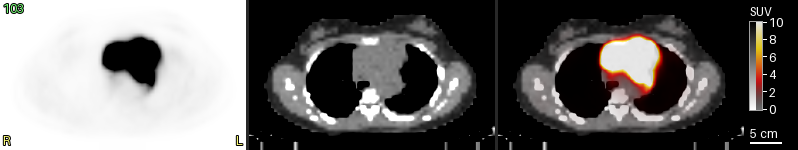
PET/CT with FDG, axial slices, top to bottom.
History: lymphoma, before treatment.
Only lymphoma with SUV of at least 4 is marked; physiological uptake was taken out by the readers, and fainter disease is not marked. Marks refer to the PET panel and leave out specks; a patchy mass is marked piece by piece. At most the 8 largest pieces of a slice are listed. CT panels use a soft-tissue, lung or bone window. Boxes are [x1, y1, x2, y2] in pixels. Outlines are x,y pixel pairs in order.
Slice 103, chest: tumour in the mediastinum, on both sides of the midline, outline [138,34,125,41,110,41,102,50,102,67,113,75,124,72,134,82,145,86,148,93,157,85,157,71,164,56,156,41], SUVmax 31.7.
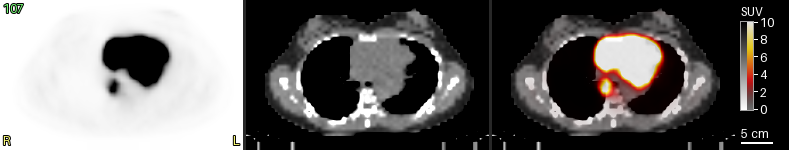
Slice 107, chest:
- In the mediastinum, on both sides of the midline, outline [128,34,124,38,110,38,103,45,103,65,110,72,125,72,145,89,153,89,161,81,171,61,171,52,160,38], SUVmax 29.5
- In the mediastinum, on the right, box [106, 79, 120, 96], SUVmax 11.3
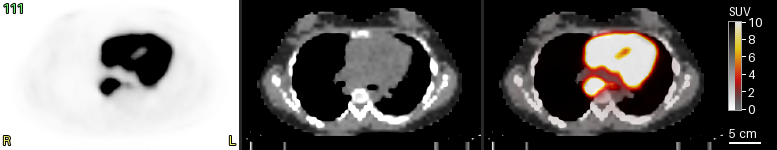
Slice 111, chest:
- On both sides of the midline, mainly on the left, outline [117,34,102,43,99,61,107,69,131,72,144,89,153,89,171,67,174,49,171,42,156,34], SUVmax 27.8
- In the mediastinum, mainly on the right, crossing the midline, outline [107,75,99,83,99,92,103,96,112,96,121,86,130,88,128,82], SUVmax 25.9
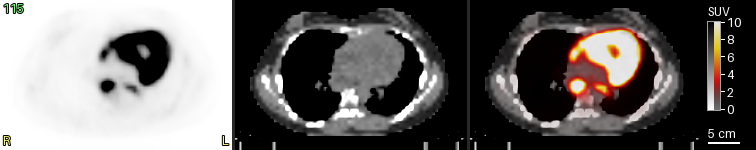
Slice 115, chest:
- Mainly on the left, crossing the midline, outline [134,31,110,38,99,52,99,61,104,62,114,55,124,65,131,65,136,70,141,86,152,86,164,78,171,64,171,43,160,31], SUVmax 28.2
- In the mediastinum, on the right, box [99, 79, 116, 96], SUVmax 22.3
- On the left, box [126, 83, 140, 93], SUVmax 8.4
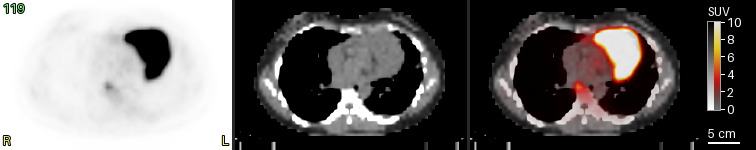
Slice 119, chest:
- In the mediastinum, near the midline, box [106, 82, 113, 89], SUVmax 5.3
- On the left, outline [138,27,127,31,123,40,143,63,143,78,153,82,164,74,171,60,171,39,159,27], SUVmax 29.3
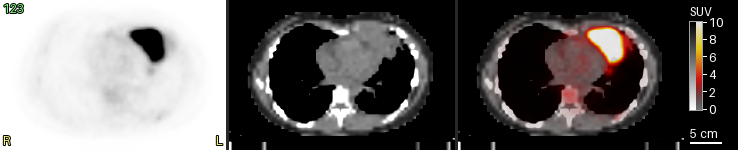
Slice 123, chest: tumour on the left, outline [135,27,130,32,130,40,140,46,151,65,163,62,168,49,164,46,164,35,156,27], SUVmax 30.9.
On these slices: tumour at the level of the chest, partly in the mediastinum, on both sides, SUVmax 31.7.
Histology: diffuse large B-cell lymphoma.